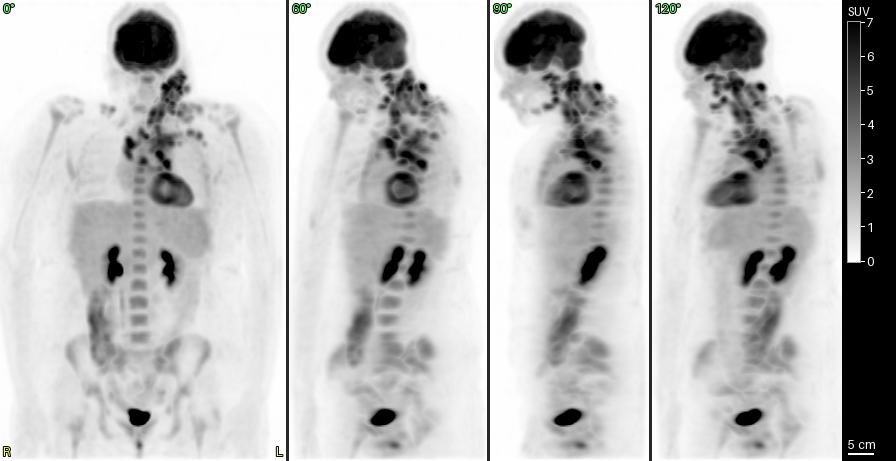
18F-FDG PET projections (MIP), front view first, scale to SUV 7.
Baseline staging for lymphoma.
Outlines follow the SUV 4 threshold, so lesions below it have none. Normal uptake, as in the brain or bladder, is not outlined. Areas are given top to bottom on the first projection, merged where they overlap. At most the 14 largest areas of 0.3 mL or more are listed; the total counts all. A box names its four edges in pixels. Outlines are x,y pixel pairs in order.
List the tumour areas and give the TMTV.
1. Outline [178,71,175,76,162,84,162,102,156,109,152,109,150,112,148,126,151,124,156,125,154,128,156,130,156,135,151,139,150,134,146,134,144,129,140,129,138,132,138,136,147,141,149,139,150,140,152,147,150,153,154,155,162,164,156,171,164,171,166,169,170,171,172,168,172,162,166,157,164,153,167,149,174,146,174,137,172,134,164,134,158,125,164,118,164,113,167,109,171,114,176,113,174,108,178,98,182,96,185,91,188,91,186,85,185,86,183,91,182,90,182,85,186,81,186,77,182,71]: from the neck to the chest, on the left, 139 mL, SUVmax 9.0.
2. Box left=178, top=111, right=182, bottom=116: at the level of the lower neck and thoracic inlet, on the left, 1.0 mL, SUVmax 5.0.
3. Box left=188, top=131, right=192, bottom=134: at the level of the lower neck and thoracic inlet, on the left, 0.3 mL, SUVmax 4.7.
4. Box left=198, top=134, right=202, bottom=139: in the axilla, on the left, 0.7 mL, SUVmax 5.0.
5. Outline [127,135,124,153,126,158,132,162,132,150,141,142]: in the mediastinum, on the right, 16 mL, SUVmax 8.1.
6. Box left=138, top=156, right=148, bottom=166: in the mediastinum, near the midline, 5.8 mL, SUVmax 6.6.
Total metabolic tumour volume (TMTV) 164 mL; SUVmax 9.0. All outlined disease lies above the diaphragm.
Histology: Hodgkin lymphoma.